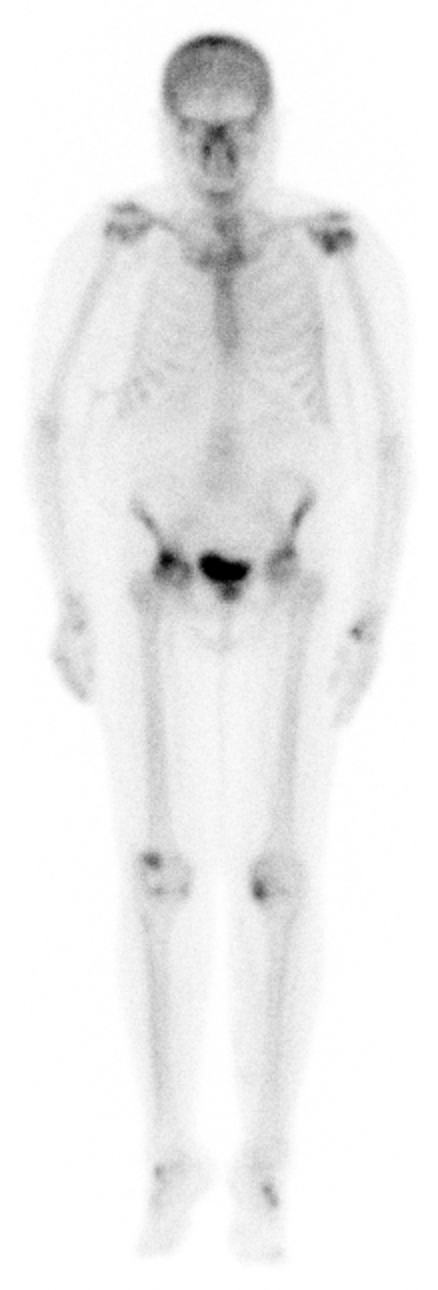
Anterior projection.
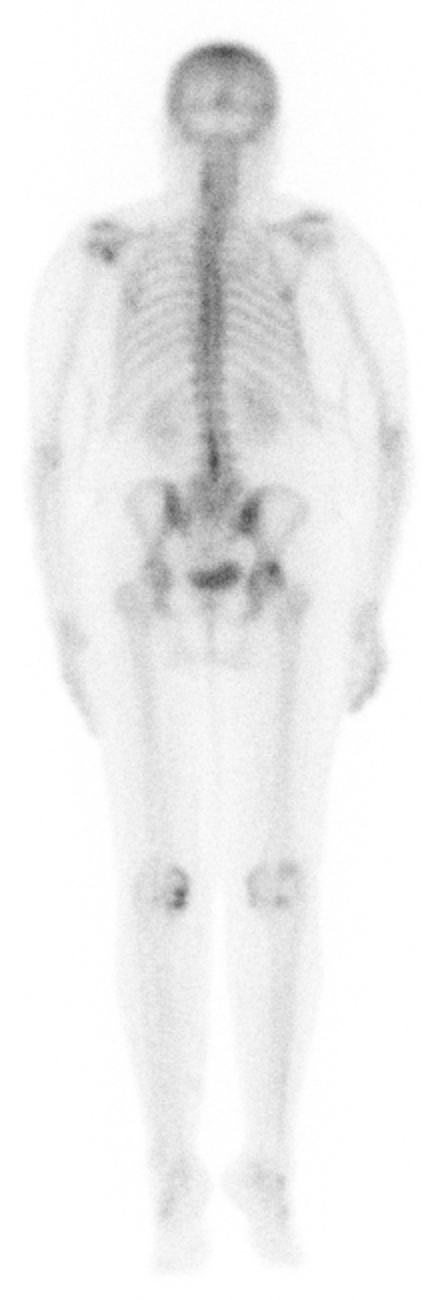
Posterior projection.
Planar whole-body bone scan, 99mTc-MDP.
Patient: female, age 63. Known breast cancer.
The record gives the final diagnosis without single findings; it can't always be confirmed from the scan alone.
Impression: no bone metastases.